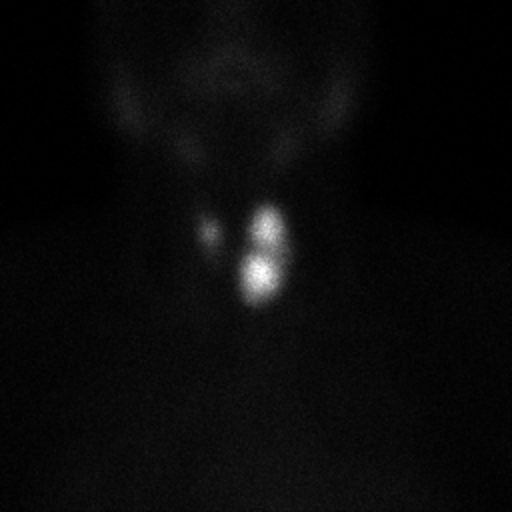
Anterior projection.
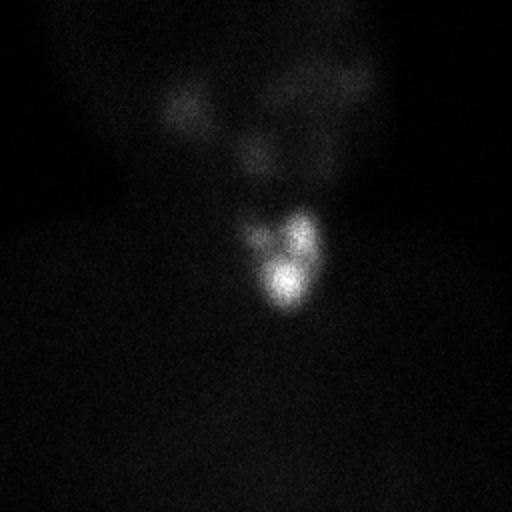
Right anterior oblique (RAO) projection.
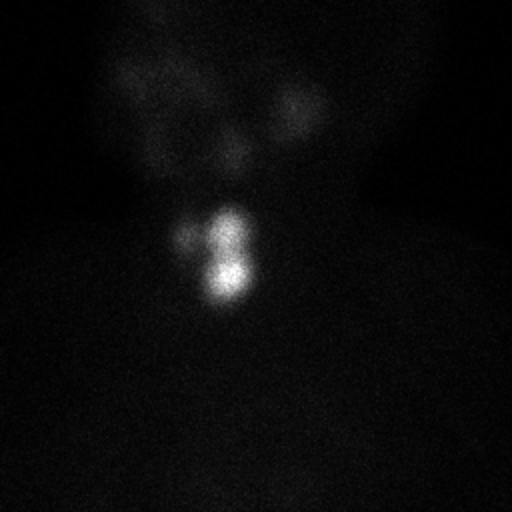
Left anterior oblique (LAO) projection.
Thyroid scan on a gamma camera (technetium-99m pertechnetate).
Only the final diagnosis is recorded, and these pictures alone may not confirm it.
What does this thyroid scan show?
Multinodular goiter.